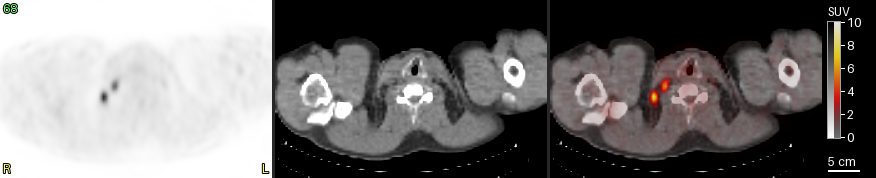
PET/CT with FDG, axial slices, top to bottom.
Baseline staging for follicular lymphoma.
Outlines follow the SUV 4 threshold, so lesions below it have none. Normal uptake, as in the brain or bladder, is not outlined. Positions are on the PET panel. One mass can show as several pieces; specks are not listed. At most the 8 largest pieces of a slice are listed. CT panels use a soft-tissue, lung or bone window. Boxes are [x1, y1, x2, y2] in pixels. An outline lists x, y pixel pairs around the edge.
Slice 68, neck:
- On the right, box [100, 93, 107, 103], SUVmax 8.2
- On the right, box [112, 81, 117, 90], SUVmax 5.7
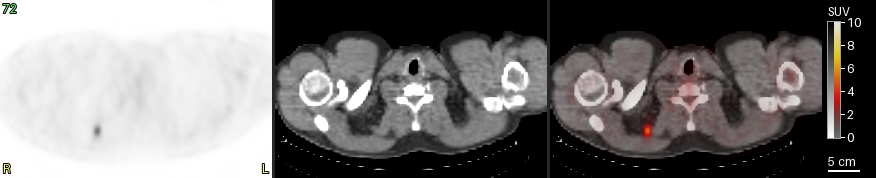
Slice 72, neck: tumour on the right, box [95, 128, 100, 135], SUVmax 5.3.
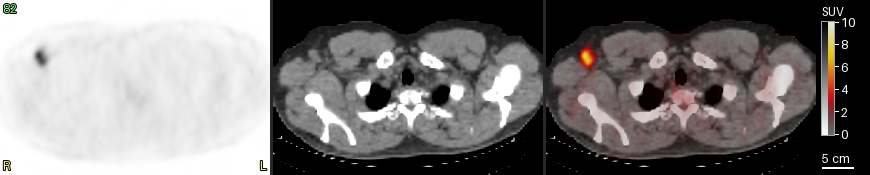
Slice 82, lower neck and thoracic inlet: tumour in the axilla, on the right, box [35, 50, 48, 65], SUVmax 8.1.
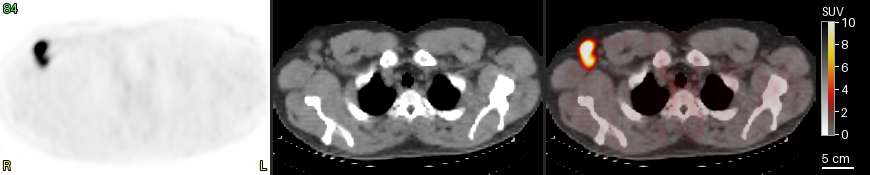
Slice 84, lower neck and thoracic inlet: tumour in the axilla, on the right, outline [38, 40, 32, 54, 35, 57, 35, 62, 41, 68, 46, 68, 50, 62, 48, 49, 50, 43, 47, 40], SUVmax 22.4.
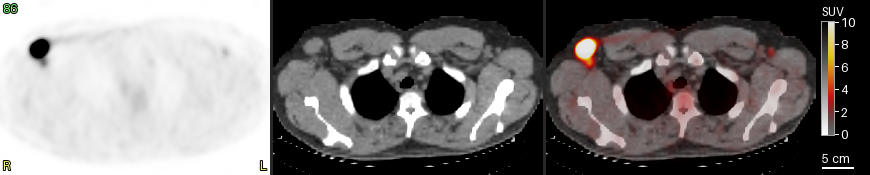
Slice 86, lower neck and thoracic inlet: tumour in the axilla, on the right, outline [39, 37, 30, 43, 30, 57, 41, 65, 47, 65, 45, 57, 50, 52, 50, 41], SUVmax 35.5.
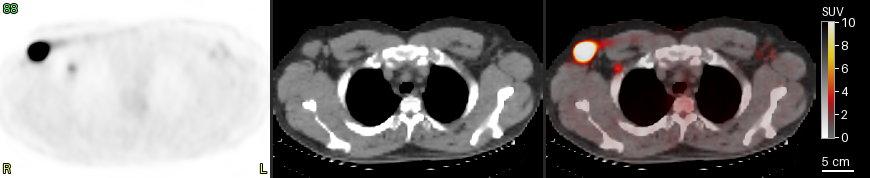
Slice 88, chest: tumour in the axilla, on the right, outline [38, 40, 27, 49, 27, 56, 31, 63, 42, 63, 53, 49, 53, 44, 47, 40], SUVmax 36.2.
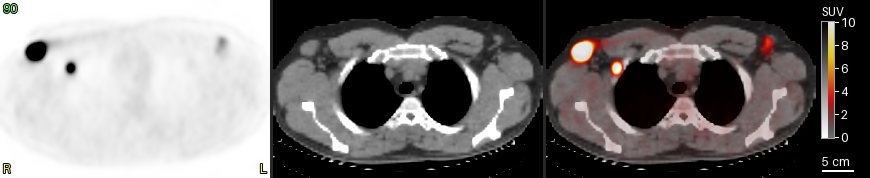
Slice 90, chest:
- In the axilla, on the right, outline [36, 40, 25, 48, 25, 57, 31, 63, 39, 63, 48, 54, 50, 47, 50, 43, 44, 40], SUVmax 35.4
- On the right, box [65, 63, 75, 75], SUVmax 21.3
- In the axilla, on the left, box [220, 38, 225, 45], SUVmax 4.8
These slices show tumour from the neck to the chest, mostly in the axilla, on both sides; the highest SUV on them is 36.2.